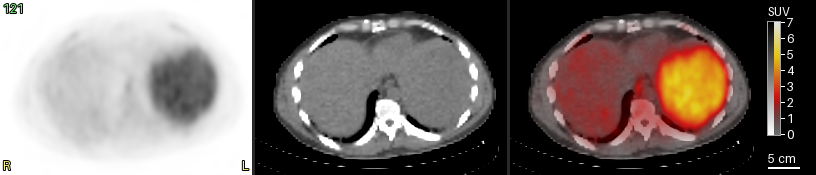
Axial 18F-FDG PET/CT slices; each shows PET in inverted grey, CT and fused PET/CT.
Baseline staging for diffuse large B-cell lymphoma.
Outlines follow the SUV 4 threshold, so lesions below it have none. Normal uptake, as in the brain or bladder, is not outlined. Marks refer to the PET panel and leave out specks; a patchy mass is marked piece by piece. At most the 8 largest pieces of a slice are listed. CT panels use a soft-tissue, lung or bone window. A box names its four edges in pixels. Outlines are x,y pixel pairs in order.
Slice 121, abdomen: tumour in the spleen, outline [186,57,179,62,168,62,162,66,161,70,155,70,155,81,152,83,155,87,155,100,165,104,165,110,181,118,193,118,197,115,198,108,206,108,212,100,212,70,205,65,205,73,201,75,197,71,195,61,191,57], SUVmax 5.3.
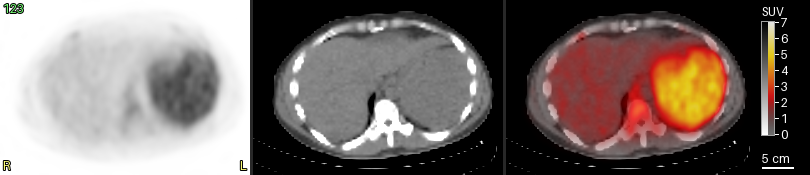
Slice 123, abdomen: tumour in the spleen, outline [186,60,173,75,161,75,152,81,152,99,173,120,178,120,186,125,194,123,210,109,210,104,215,97,215,86,210,79,213,76,212,65,212,64,208,70,196,72,195,66], SUVmax 5.2.
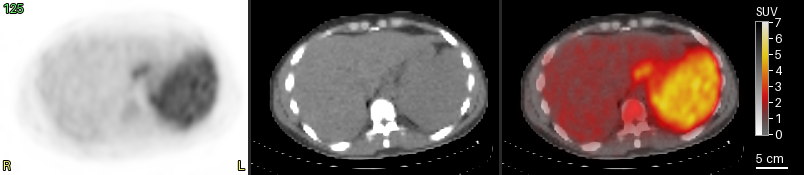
Slice 125, abdomen: tumour in the spleen, outline [204,57,195,64,194,71,190,65,181,70,176,70,172,77,163,83,159,95,150,96,150,102,164,118,190,125,197,115,202,115,210,107,213,102,211,86,215,82,215,75,210,60], SUVmax 5.3.
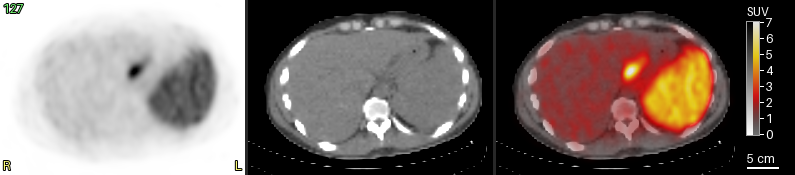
Slice 127, abdomen:
- Near the midline, outline [139,63,130,68,127,75,131,81,143,71,143,66], SUVmax 7.7
- In the spleen, outline [204,55,196,57,190,63,183,75,177,70,160,81,160,86,150,98,150,104,163,120,181,125,200,122,203,111,208,109,213,99,213,69,210,66,210,58], SUVmax 5.5
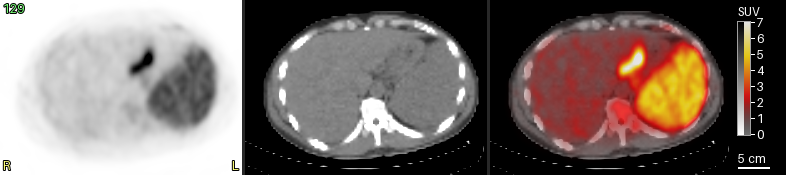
Slice 129, abdomen:
- On the left, outline [147,47,142,59,130,68,130,75,139,75,155,62,155,53], SUVmax 9.8
- In the spleen, outline [201,52,198,55,190,53,185,58,187,69,175,70,172,73,171,82,166,78,157,83,150,95,150,107,160,117,164,115,176,123,183,123,185,120,180,109,181,105,185,107,185,115,188,113,190,115,191,123,198,123,207,115,215,96,215,84,212,81,212,63,207,53], SUVmax 5.5
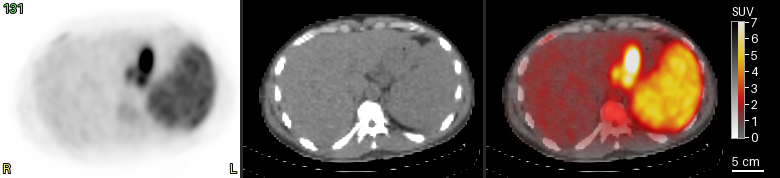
Slice 131, abdomen:
- On the left, outline [146,44,137,56,137,64,127,71,127,79,134,78,141,89,148,84,155,65,153,49], SUVmax 14.8
- In the spleen, outline [190,48,188,53,182,56,182,67,167,79,167,87,158,85,150,93,150,110,155,112,158,120,163,120,168,125,177,123,181,118,186,118,190,125,197,125,208,112,210,99,213,97,213,74,210,71,208,56,202,50], SUVmax 5.5
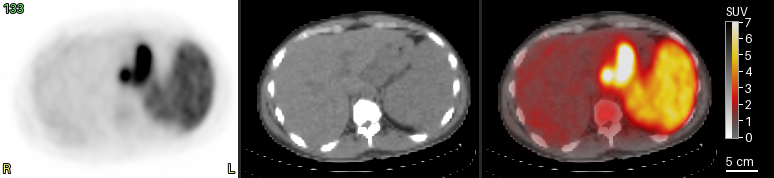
Slice 133, abdomen: tumour mainly on the left, crossing the midline, outline [141,43,135,49,133,66,130,68,127,65,120,69,118,77,120,82,134,88,144,88,147,85,150,87,145,104,155,109,156,118,173,120,176,118,186,128,200,123,210,105,210,87,214,85,210,81,210,68,205,55,195,48,181,48,168,89,164,90,151,79,153,53,145,43], SUVmax 14.3.
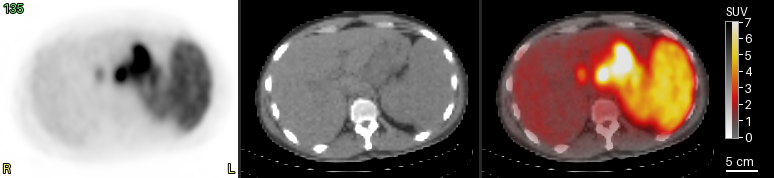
Slice 135, abdomen: tumour mainly on the left, crossing the midline, outline [136,43,130,49,130,56,115,69,113,80,118,85,131,83,144,88,146,85,150,89,150,94,145,98,158,115,174,113,181,125,192,128,208,107,210,80,203,56,192,45,179,45,173,51,170,81,162,93,158,86,160,68,150,56,148,48,143,43], SUVmax 10.6.
On these slices: tumour at the level of the abdomen, mostly in the spleen, SUVmax 14.8.